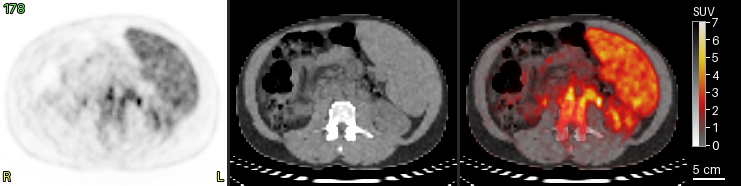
FDG PET/CT cross-sections from the top down: PET, CT and both together.
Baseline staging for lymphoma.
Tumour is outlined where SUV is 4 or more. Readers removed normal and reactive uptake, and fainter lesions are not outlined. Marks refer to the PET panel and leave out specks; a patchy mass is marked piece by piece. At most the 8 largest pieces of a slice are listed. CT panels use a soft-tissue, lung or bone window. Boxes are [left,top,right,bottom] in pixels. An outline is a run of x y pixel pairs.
Slice 178, abdomen:
- On the left, outline 128 89 120 100 120 107 125 106 127 99 133 99 140 107 143 100, SUVmax 7.9
- On the left, box [140,51,150,58], SUVmax 4.8
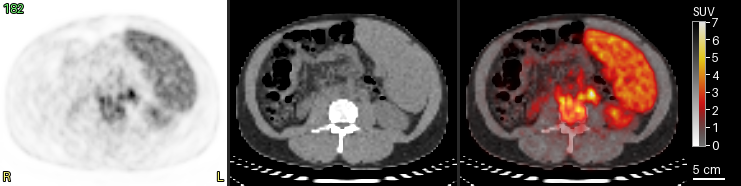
Slice 182, abdomen:
- On the left, box [118,94,125,99], SUVmax 5.1
- On the left, box [128,89,135,99], SUVmax 7.6
- On the left, box [133,46,138,51], SUVmax 4.3
- On the left, box [140,51,145,59], SUVmax 4.7
- On the left, box [148,36,156,43], SUVmax 5.0
- On the left, box [158,79,163,84], SUVmax 4.3
- On the left, box [163,43,168,48], SUVmax 4.5
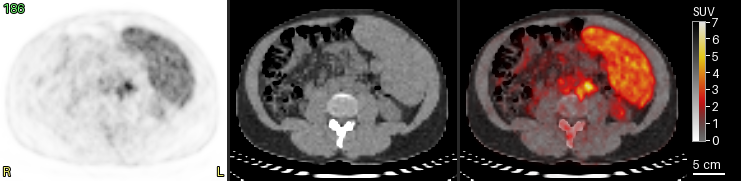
Slice 186, abdomen:
- On the left, box [118,89,122,97], SUVmax 4.2
- On the left, box [125,82,133,92], SUVmax 6.3
- On the left, box [146,36,158,43], SUVmax 4.8
- On the left, box [151,77,158,84], SUVmax 4.7
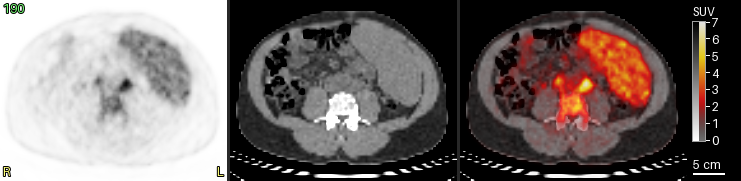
Slice 190, abdomen:
- In bone, near the midline, box [112,97,122,112], SUVmax 5.0
- On the left, box [120,79,133,92], SUVmax 6.8
- On the left, box [148,51,153,56], SUVmax 4.6
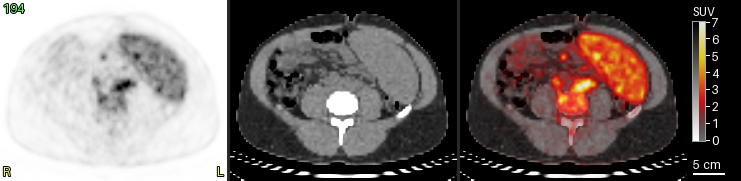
Slice 194, abdomen:
- In bone, on the right, box [99,97,107,104], SUVmax 5.5
- On the left, outline 126 79 115 84 112 91 124 92 129 87 135 86 135 82, SUVmax 8.2
- In bone, near the midline, box [117,97,122,104], SUVmax 4.5
- On the left, box [123,36,140,41], SUVmax 5.0
- On the left, box [133,54,140,61], SUVmax 6.3
- On the left, box [145,66,150,71], SUVmax 4.8
- On the left, box [151,54,158,61], SUVmax 4.4
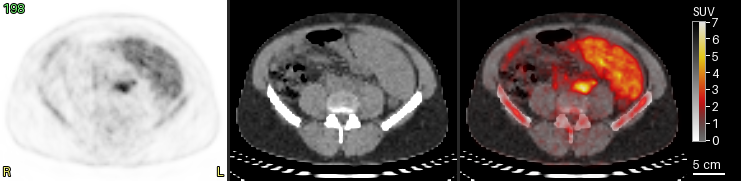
Slice 198, pelvis:
- On the left, box [115,84,130,92], SUVmax 6.3
- On the left, box [138,56,148,66], SUVmax 5.5
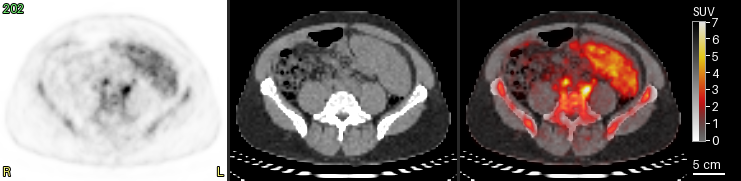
Slice 202, pelvis:
- On the left, box [120,84,130,99], SUVmax 7.7
- On the left, box [130,46,135,51], SUVmax 4.6
- On the left, box [133,59,143,66], SUVmax 4.4
- On the left, box [140,51,145,54], SUVmax 4.6
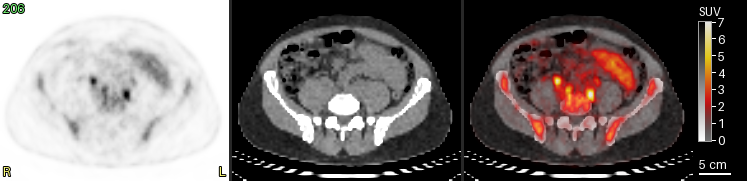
Slice 206, pelvis:
- On the right, box [92,77,97,84], SUVmax 7.0
- On the left, box [122,89,130,102], SUVmax 7.8
On these slices: tumour from the abdomen to the pelvis, on both sides, SUVmax 8.2.
Histology: follicular lymphoma.